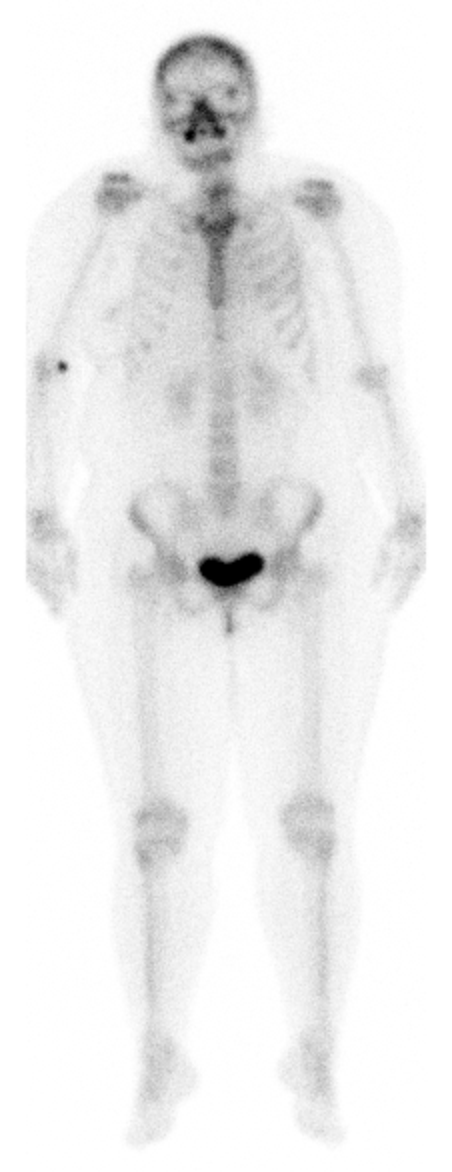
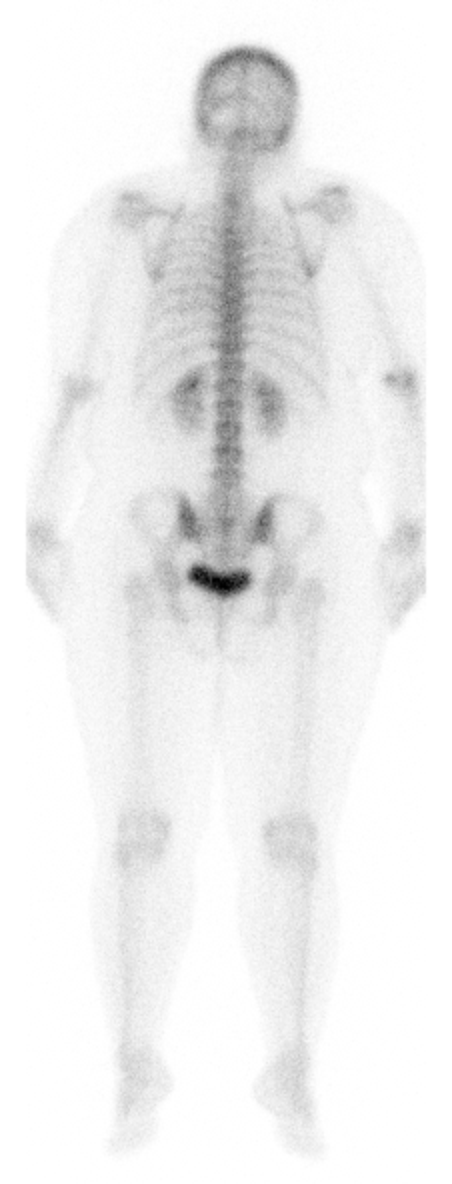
Whole-body bone scintigraphy with Tc-99m MDP.
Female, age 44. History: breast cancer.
Anterior and posterior views.
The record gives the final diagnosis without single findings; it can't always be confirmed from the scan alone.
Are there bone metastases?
No bone metastases.